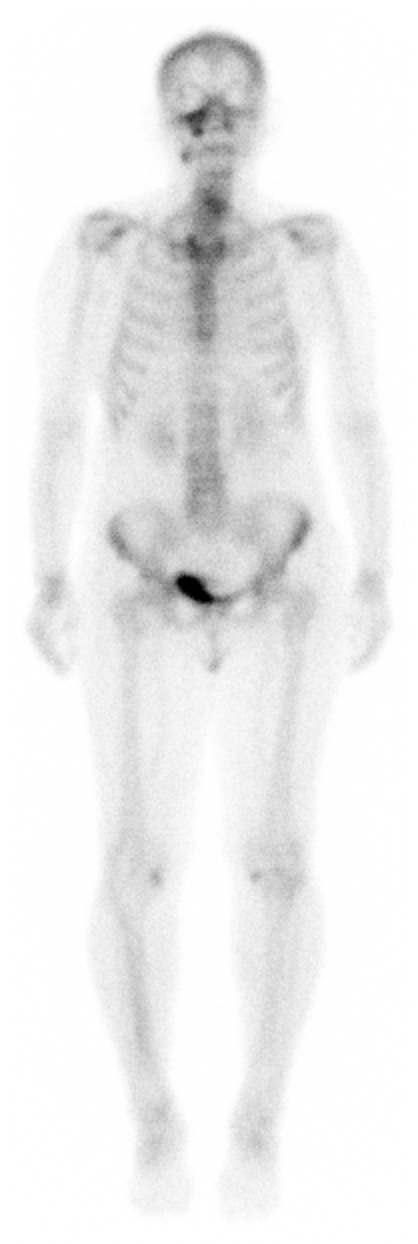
Anterior view.
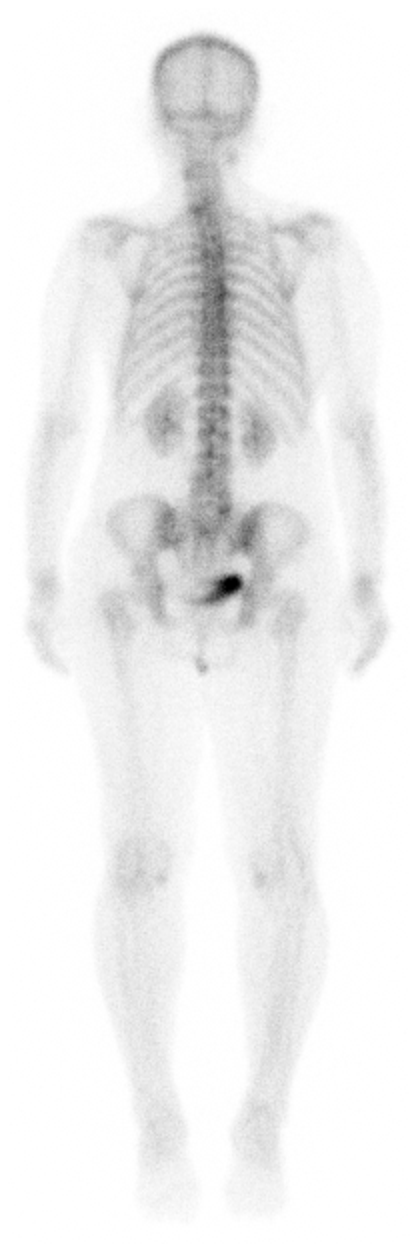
Posterior view.
Planar whole-body bone scan, 99mTc-MDP.
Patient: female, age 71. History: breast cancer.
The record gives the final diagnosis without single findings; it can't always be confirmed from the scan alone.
Conclusion: no bone metastases.